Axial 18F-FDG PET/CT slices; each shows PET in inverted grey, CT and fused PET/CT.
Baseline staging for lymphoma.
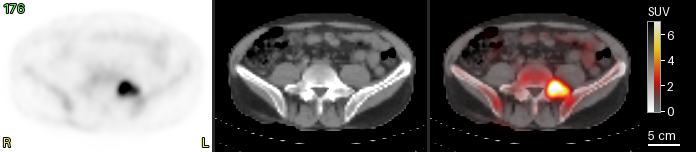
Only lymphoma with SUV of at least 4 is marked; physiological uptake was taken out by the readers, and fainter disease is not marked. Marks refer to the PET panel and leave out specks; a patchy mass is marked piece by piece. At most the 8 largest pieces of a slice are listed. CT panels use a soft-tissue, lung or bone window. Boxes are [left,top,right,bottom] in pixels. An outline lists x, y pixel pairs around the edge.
Slice 176, pelvis: tumour on the left, box [117,80,139,97], SUVmax 10.8.
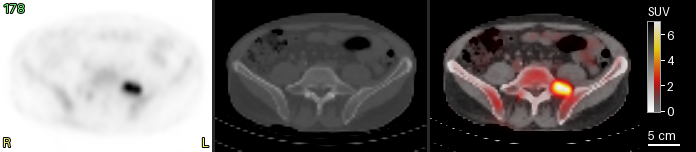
Slice 178, pelvis: tumour in bone, on the left, box [122,82,142,95], SUVmax 7.3.
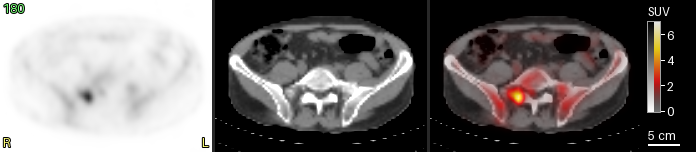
Slice 180, pelvis: tumour on the right, box [83,92,92,102], SUVmax 5.7.
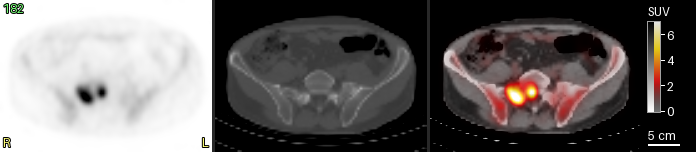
Slice 182, pelvis: tumour in bone, on the right, box [77,87,95,105], SUVmax 8.3; in bone, near the midline, box [97,87,105,97], SUVmax 7.4.
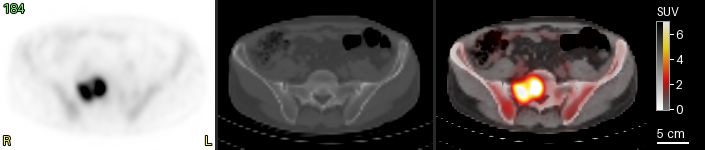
Slice 184, pelvis: tumour in bone, on the right, outline [96, 77, 91, 82, 81, 82, 77, 86, 83, 100, 90, 102, 94, 98, 101, 98, 108, 91, 105, 81, 101, 77], SUVmax 10.9.
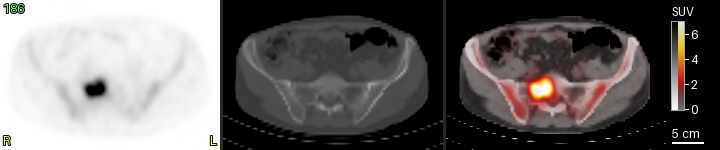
Slice 186, pelvis: tumour in bone, on the right, box [85,80,107,98], SUVmax 9.6.
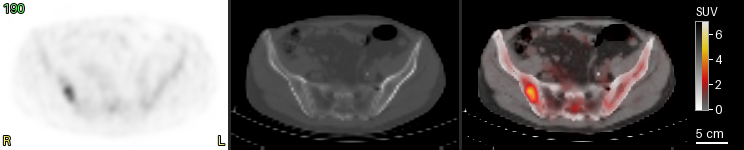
Slice 190, pelvis: tumour in bone, on the right, box [65,88,70,95], SUVmax 4.7.
On these slices: tumour at the level of the pelvis, mostly in bone, on both sides, SUVmax 10.9.
Tissue diagnosis: diffuse large B-cell lymphoma.